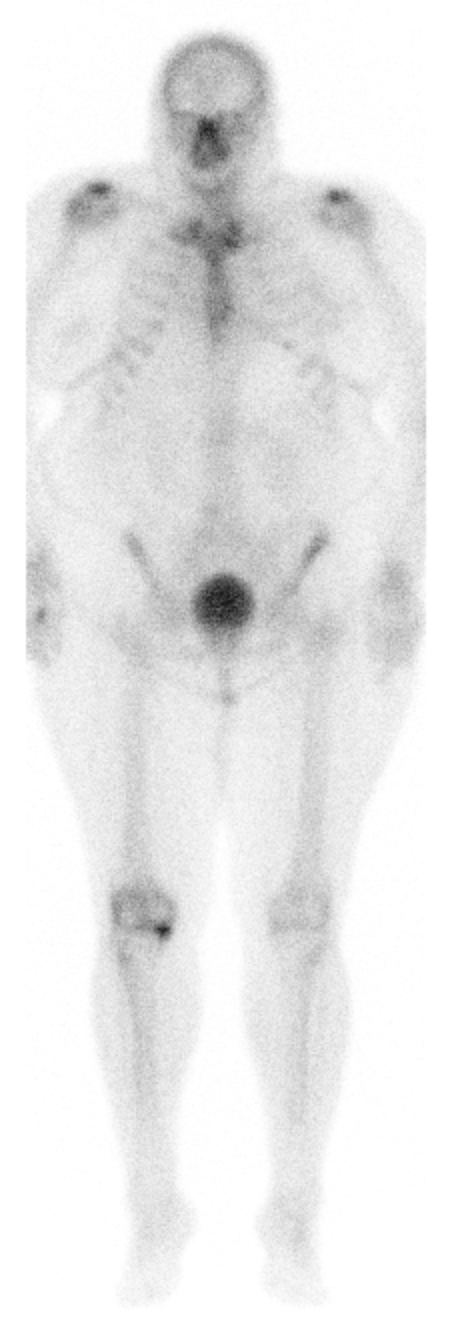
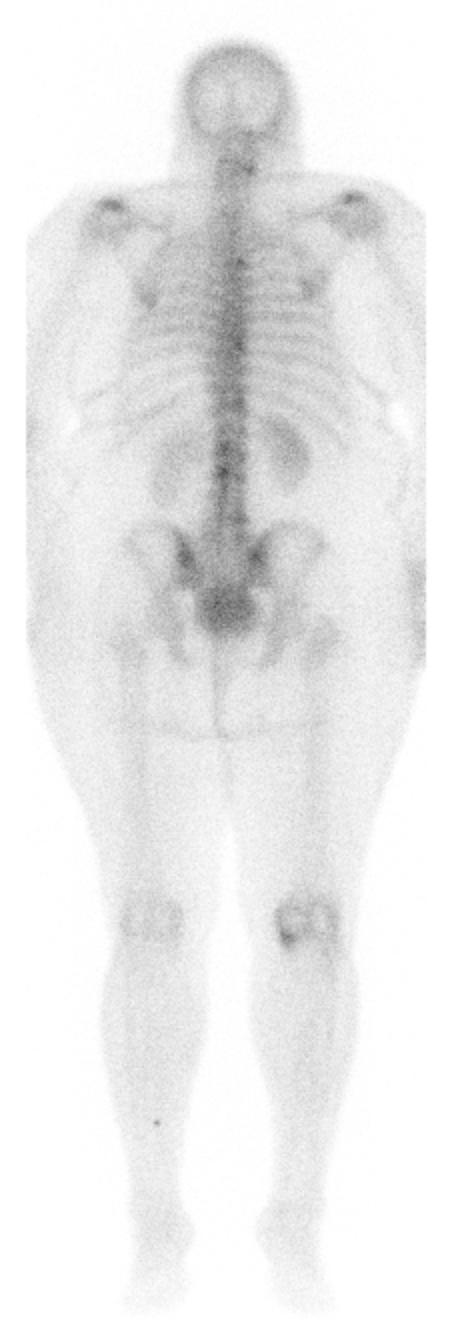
Whole-body Tc-99m MDP bone scan.
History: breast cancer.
Anterior and posterior views.
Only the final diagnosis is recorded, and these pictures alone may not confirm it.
Diagnosis: no bone metastases.